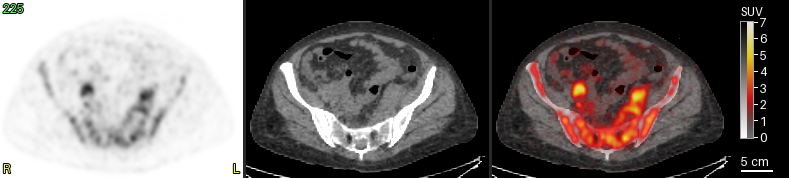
FDG PET/CT cross-sections from the top down: PET, CT and both together.
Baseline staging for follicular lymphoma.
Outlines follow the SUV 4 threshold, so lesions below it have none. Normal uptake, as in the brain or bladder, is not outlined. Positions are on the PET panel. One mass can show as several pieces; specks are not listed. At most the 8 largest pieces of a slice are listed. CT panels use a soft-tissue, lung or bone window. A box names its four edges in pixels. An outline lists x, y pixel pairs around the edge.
Slice 225, pelvis: tumour on the right, box left=82, top=84, right=92, bottom=95, SUVmax 6.0; on the left, box left=140, top=91, right=152, bottom=102, SUVmax 5.9.
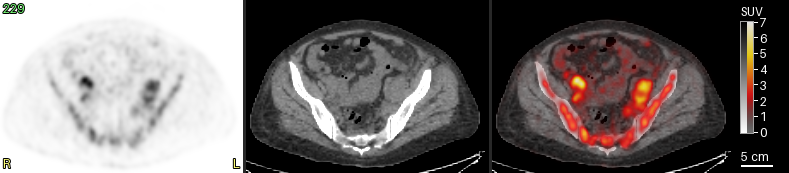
Slice 229, pelvis: tumour on the right, box left=80, top=77, right=92, bottom=89, SUVmax 6.6; on the left, box left=147, top=82, right=157, bottom=92, SUVmax 5.3.
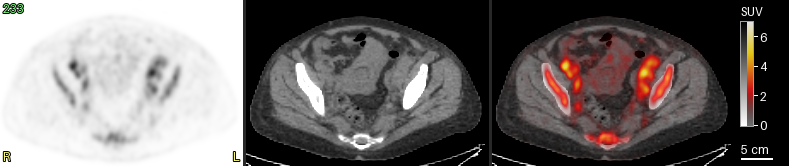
Slice 233, pelvis: tumour on the left, box left=149, top=68, right=156, bottom=77, SUVmax 5.7.
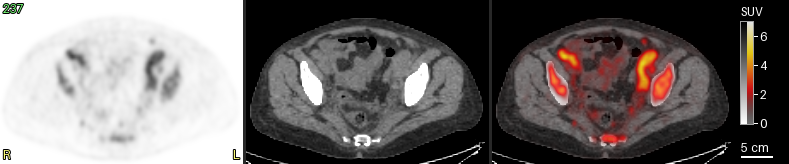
Slice 237, pelvis: tumour on the right, box left=68, top=51, right=84, bottom=63, SUVmax 5.0; on the left, outline [154, 55, 147, 64, 147, 75, 149, 76, 150, 80, 149, 85, 154, 85, 156, 83, 151, 72, 151, 68, 164, 56], SUVmax 5.2.
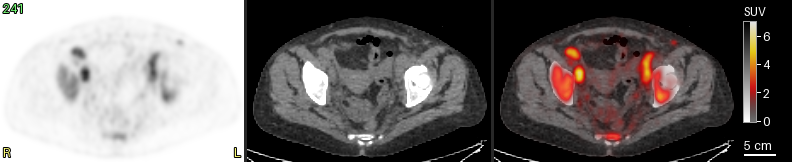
Slice 241, pelvis: tumour on the right, box left=74, top=49, right=82, bottom=56, SUVmax 4.6; on the left, box left=150, top=58, right=155, bottom=77, SUVmax 4.9.
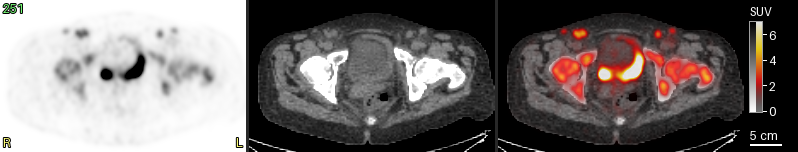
Slice 251, pelvis: tumour in the groin or lower iliac region, on the right, box left=77, top=32, right=87, bottom=36, SUVmax 4.4.
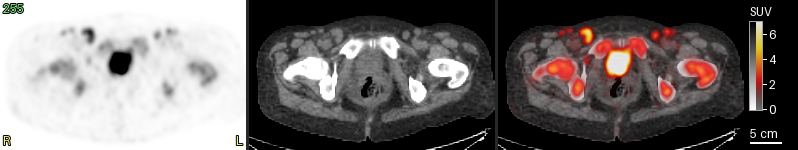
Slice 255, pelvis: tumour in the groin or lower iliac region, on the right, box left=84, top=29, right=94, bottom=43, SUVmax 6.3.
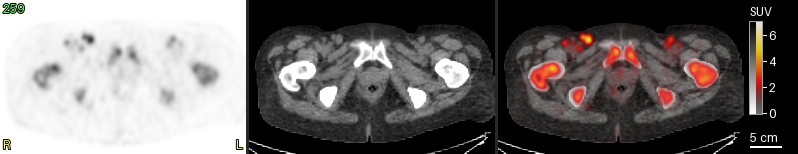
Slice 259, pelvis: tumour in the groin or lower iliac region, on the right, box left=84, top=36, right=92, bottom=43, SUVmax 5.5.
These slices show tumour at the level of the pelvis, partly in the groin or lower iliac region, on both sides; the highest SUV on them is 6.6.